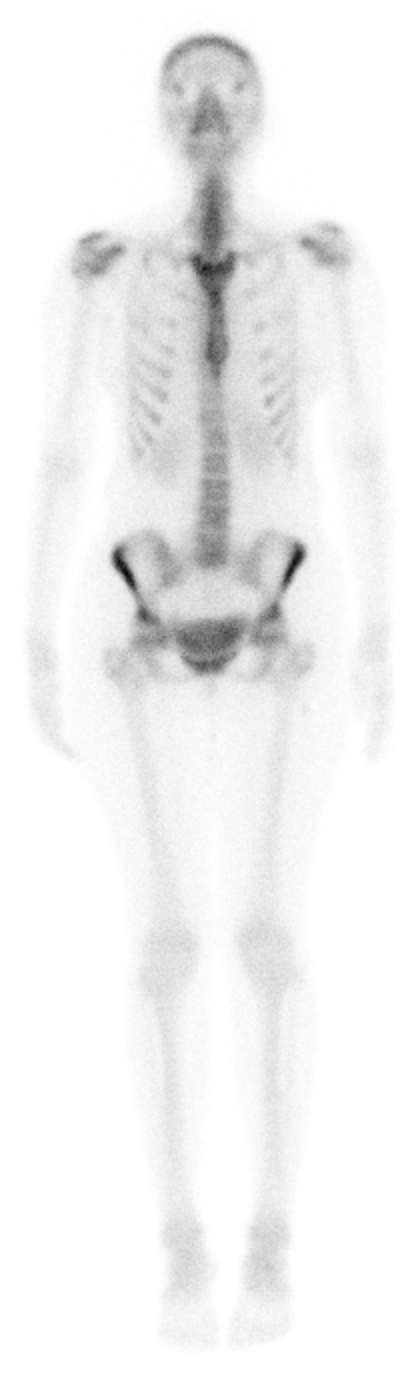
Anterior projection.
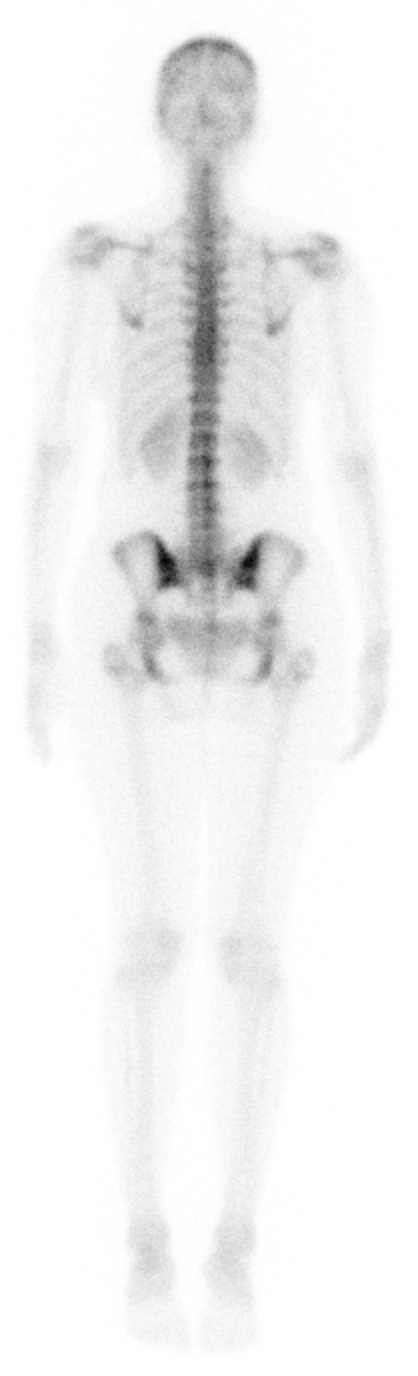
Posterior projection.
Planar whole-body bone scan, 99mTc-MDP.
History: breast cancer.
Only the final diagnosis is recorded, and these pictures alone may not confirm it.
The study was read as follows: no bone metastases.